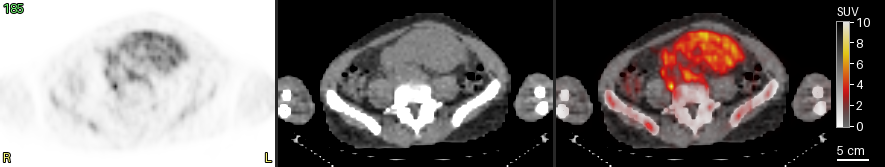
Axial 18F-FDG PET/CT slices; each shows PET in inverted grey, CT and fused PET/CT.
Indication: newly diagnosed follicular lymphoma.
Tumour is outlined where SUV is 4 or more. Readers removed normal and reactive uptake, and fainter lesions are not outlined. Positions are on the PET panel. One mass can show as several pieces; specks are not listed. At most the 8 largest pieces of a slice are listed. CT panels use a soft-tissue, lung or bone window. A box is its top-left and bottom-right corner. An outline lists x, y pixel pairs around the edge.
Slice 185, pelvis: tumour on the right, box (105, 70), (108, 76), SUVmax 5.3; on the right, box (108, 53), (120, 64), SUVmax 5.6; on the right, box (111, 82), (117, 91), SUVmax 8.9; on the right, box (120, 41), (129, 53), SUVmax 5.1; near the midline, outline [127, 70, 132, 82, 143, 79, 133, 70], SUVmax 6.1; on the left, outline [134, 32, 156, 32, 164, 38, 168, 36, 176, 40, 176, 44, 180, 44, 186, 58, 178, 62, 178, 66, 170, 64, 168, 70, 168, 62, 158, 62, 158, 70, 150, 58, 164, 54, 160, 50, 154, 52, 150, 50, 148, 52, 144, 46, 146, 40, 142, 40, 140, 46, 134, 50], SUVmax 7.1; near the midline, box (132, 53), (135, 58), SUVmax 4.8.
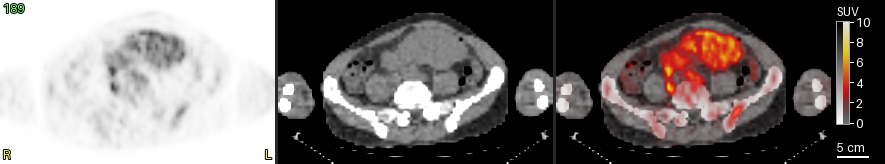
Slice 189, pelvis: tumour on the right, box (108, 64), (117, 76), SUVmax 7.5; on the right, box (111, 82), (117, 94), SUVmax 8.1; on the right, box (117, 53), (129, 67), SUVmax 5.2; near the midline, box (126, 41), (140, 52), SUVmax 6.4; near the midline, box (132, 71), (138, 79), SUVmax 4.8; near the midline, box (140, 76), (143, 82), SUVmax 4.8; on the left, outline [144, 30, 148, 32, 150, 30, 160, 32, 168, 38, 174, 36, 180, 42, 178, 46, 184, 50, 184, 58, 180, 62, 174, 58, 168, 66, 164, 58, 158, 52, 160, 66, 152, 64, 150, 60, 152, 54, 146, 54, 146, 36, 142, 34], SUVmax 7.6.
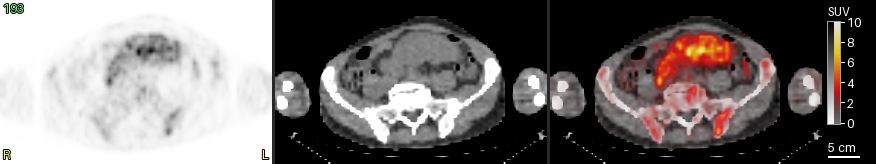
Slice 193, pelvis: tumour on the right, box (108, 67), (120, 85), SUVmax 7.7; on the right, box (111, 53), (126, 64), SUVmax 5.7; mainly on the left, crossing the midline, outline [150, 35, 147, 44, 138, 44, 136, 47, 132, 43, 135, 39, 132, 38, 131, 41, 126, 41, 126, 46, 146, 62, 154, 53, 161, 58, 162, 62, 174, 62, 178, 58, 178, 41, 169, 44, 163, 35], SUVmax 10.5.
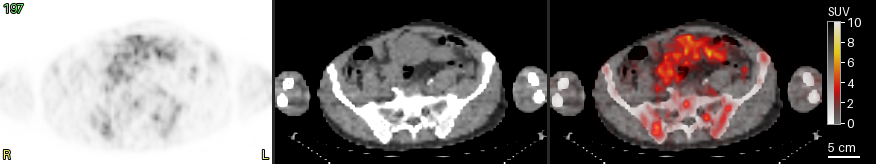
Slice 197, pelvis: tumour on the right, box (108, 67), (114, 76), SUVmax 5.1; on the right, box (117, 67), (123, 76), SUVmax 5.3; on the right, box (123, 53), (132, 59), SUVmax 4.9; near the midline, outline [135, 35, 134, 38, 126, 40, 125, 41, 135, 45, 136, 55, 136, 56, 142, 47, 144, 50, 152, 42], SUVmax 6.5; on the left, box (143, 53), (149, 59), SUVmax 5.3; on the left, outline [156, 46, 155, 55, 160, 60, 163, 56, 173, 61, 174, 60, 169, 53], SUVmax 7.5.
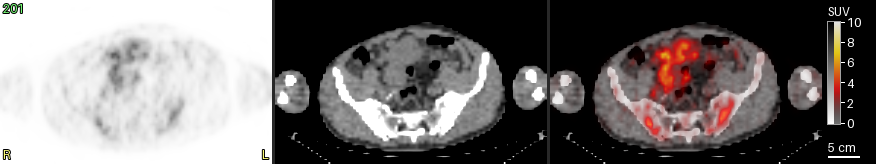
Slice 201, pelvis: tumour on the right, outline [115, 50, 110, 58, 117, 60, 117, 63, 111, 65, 111, 72, 107, 74, 115, 85, 122, 85, 123, 77, 117, 74, 117, 72, 123, 57, 119, 50], SUVmax 6.5; near the midline, outline [132, 41, 126, 50, 127, 62, 135, 60, 132, 51, 140, 45], SUVmax 5.6; on the left, box (143, 53), (146, 58), SUVmax 4.8; in bone, on the left, box (170, 111), (178, 120), SUVmax 4.7.
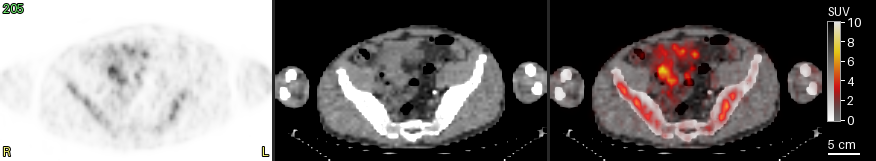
Slice 205, pelvis: tumour on the right, outline [112, 64, 108, 68, 108, 75, 112, 79, 115, 76, 121, 85, 126, 80, 120, 77, 120, 68], SUVmax 7.7; near the midline, box (129, 50), (135, 56), SUVmax 5.8; on the left, box (141, 53), (149, 58), SUVmax 5.9; in bone, on the left, box (170, 103), (178, 120), SUVmax 5.7.
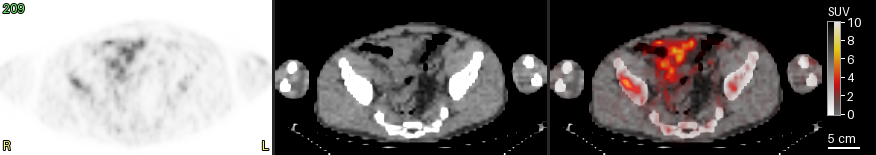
Slice 209, pelvis: tumour on the right, outline [116, 58, 110, 66, 120, 68, 118, 80, 119, 80, 121, 73, 127, 72, 120, 66, 120, 59], SUVmax 5.7; near the midline, outline [138, 41, 132, 44, 130, 50, 120, 46, 120, 55, 126, 58, 126, 65, 135, 57, 135, 51, 143, 46, 143, 41], SUVmax 6.8.
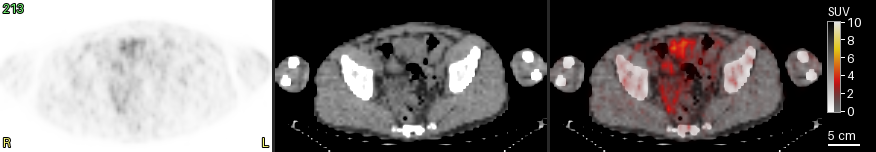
Slice 213, pelvis: tumour on the right, box (120, 44), (126, 50), SUVmax 5.5; near the midline, box (129, 41), (137, 52), SUVmax 4.8.
These slices show tumour at the level of the pelvis, on both sides; the highest SUV on them is 10.5.